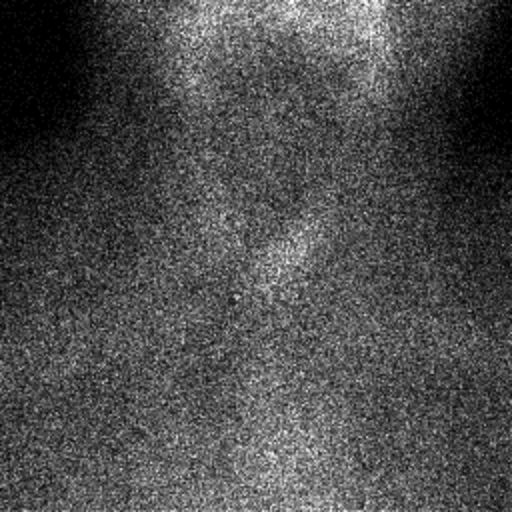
Anterior.
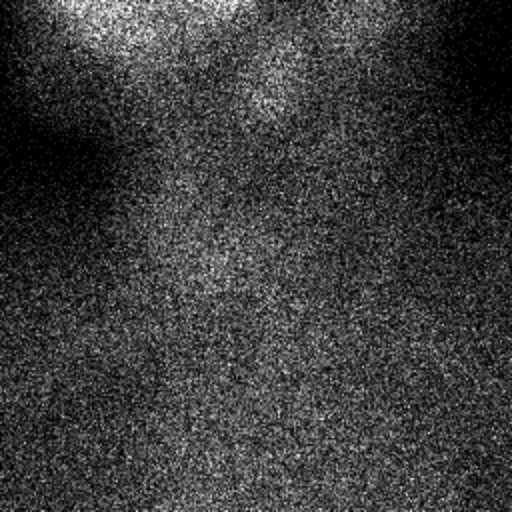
RAO.
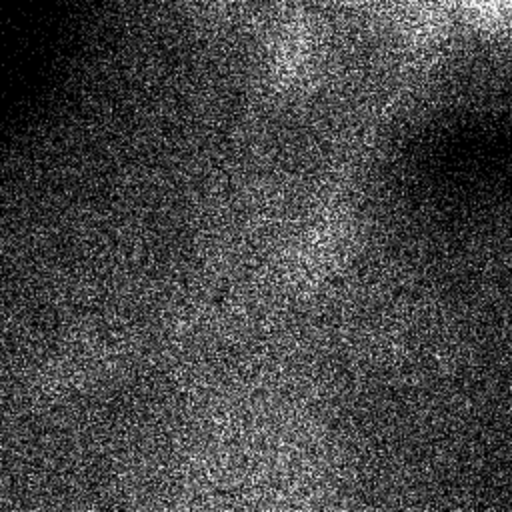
LAO.
Thyroid scintigraphy with Tc-99m pertechnetate.
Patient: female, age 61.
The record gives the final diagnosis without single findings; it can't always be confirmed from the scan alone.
Impression: iatrogenically blocked thyroid.